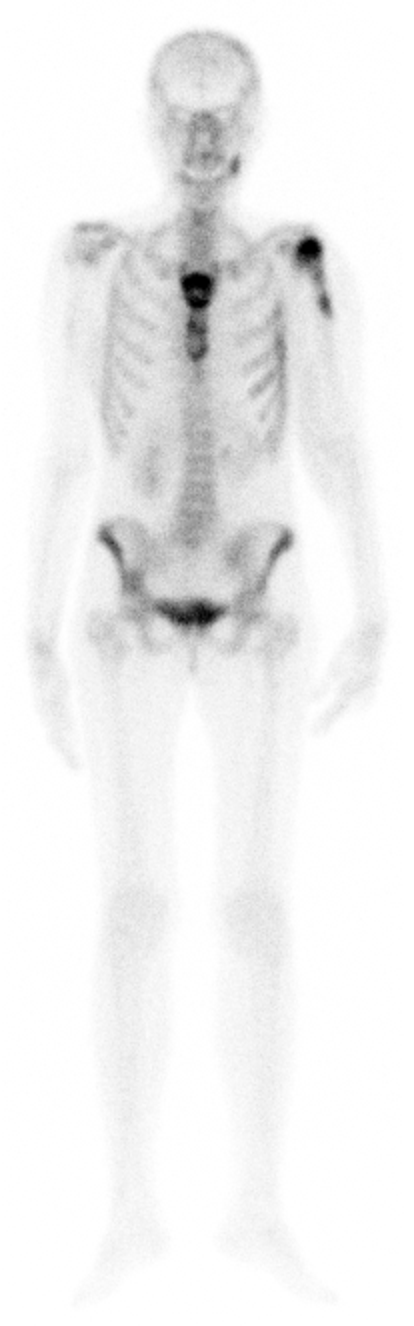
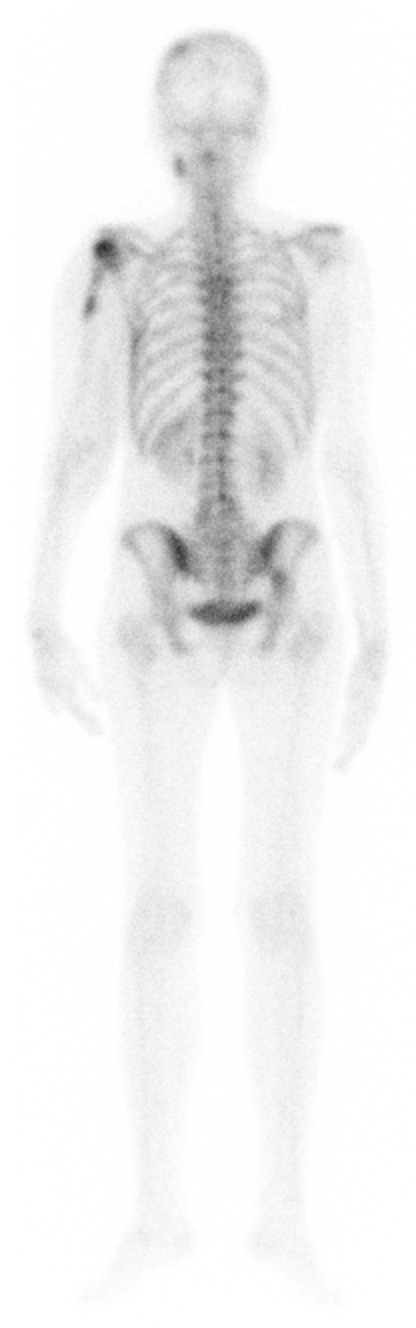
Whole-body bone scintigraphy with Tc-99m MDP.
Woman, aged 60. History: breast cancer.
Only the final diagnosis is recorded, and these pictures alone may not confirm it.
{"views": ["anterior", "posterior"], "diagnosis": "bone metastases"}